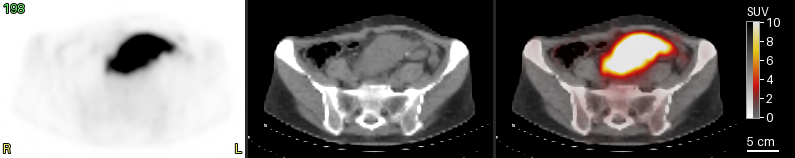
PET/CT with FDG, axial slices, top to bottom.
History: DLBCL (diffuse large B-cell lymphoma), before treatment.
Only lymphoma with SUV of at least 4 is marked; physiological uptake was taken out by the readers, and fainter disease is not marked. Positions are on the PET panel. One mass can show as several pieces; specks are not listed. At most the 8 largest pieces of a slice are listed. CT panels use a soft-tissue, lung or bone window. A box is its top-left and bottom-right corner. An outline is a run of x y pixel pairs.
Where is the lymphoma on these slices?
Slice 198, pelvis: tumour on both sides of the midline, outline 135 33 125 38 117 46 115 54 105 61 106 73 135 75 157 63 162 55 172 55 178 49 175 43 162 35, SUVmax 18.7.
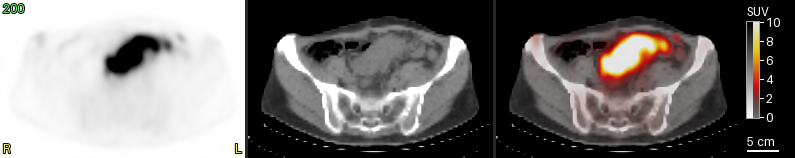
Slice 200, pelvis: tumour on both sides of the midline, outline 138 33 123 40 113 53 108 53 105 56 105 75 124 78 140 70 149 58 160 55 164 50 169 53 173 49 173 44 165 38, SUVmax 16.5.
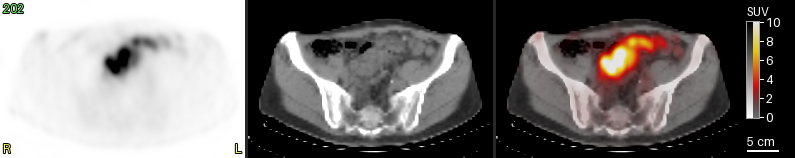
Slice 202, pelvis: tumour on both sides of the midline, outline 133 38 128 43 121 45 111 55 106 55 102 61 105 72 113 78 122 78 131 68 137 68 140 62 141 48 158 49 158 44 152 38, SUVmax 14.1.
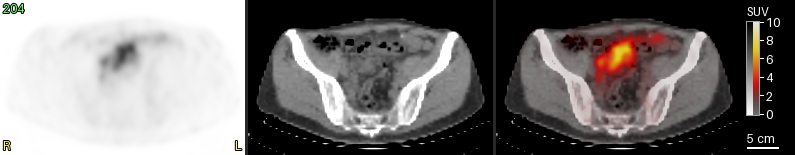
Slice 204, pelvis: tumour near the midline, outline 124 42 115 48 115 53 111 57 106 57 102 61 103 65 111 63 113 70 119 70 138 56 134 42, SUVmax 7.7.
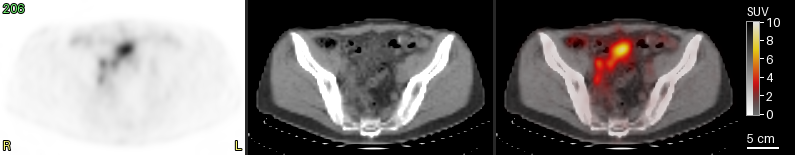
Slice 206, pelvis: tumour on the right, box (100, 60), (107, 68), SUVmax 5.1; near the midline, outline 124 42 115 48 113 67 133 54 135 46 131 42, SUVmax 8.6.
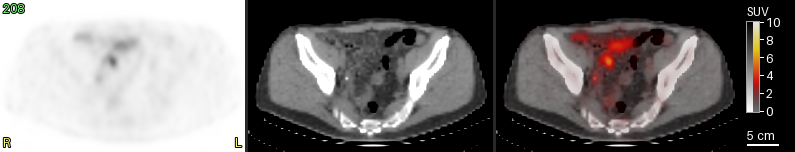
Slice 208, pelvis: tumour on the right, box (108, 57), (115, 65), SUVmax 5.9; near the midline, box (118, 42), (125, 47), SUVmax 4.2.
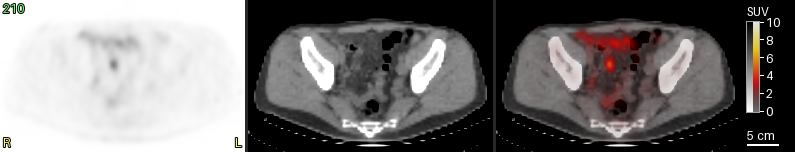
Slice 210, pelvis: tumour on the right, box (110, 62), (115, 67), SUVmax 5.0.
On these slices: tumour at the level of the pelvis, SUVmax 18.7.